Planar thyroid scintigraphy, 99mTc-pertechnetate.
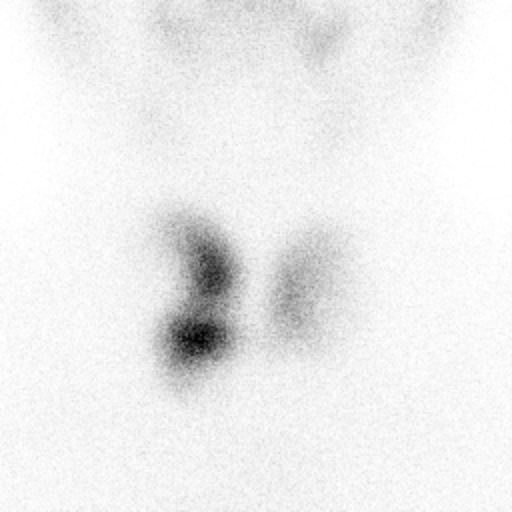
Anterior projection.
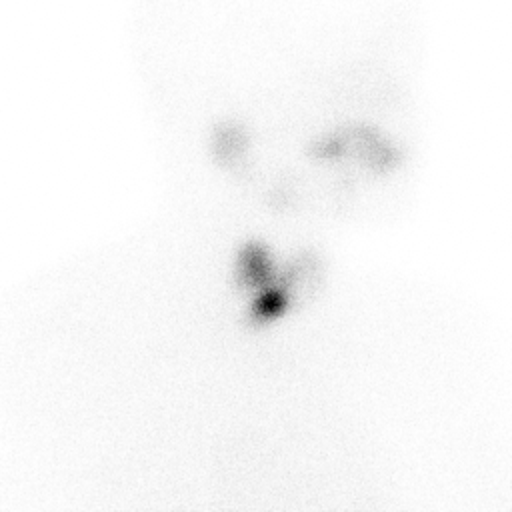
Right anterior oblique (RAO) projection.
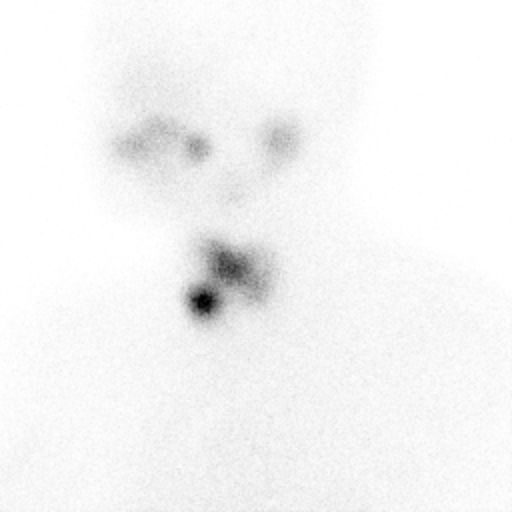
Left anterior oblique (LAO) projection.
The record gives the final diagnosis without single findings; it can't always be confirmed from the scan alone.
Conclusion: multinodular goiter.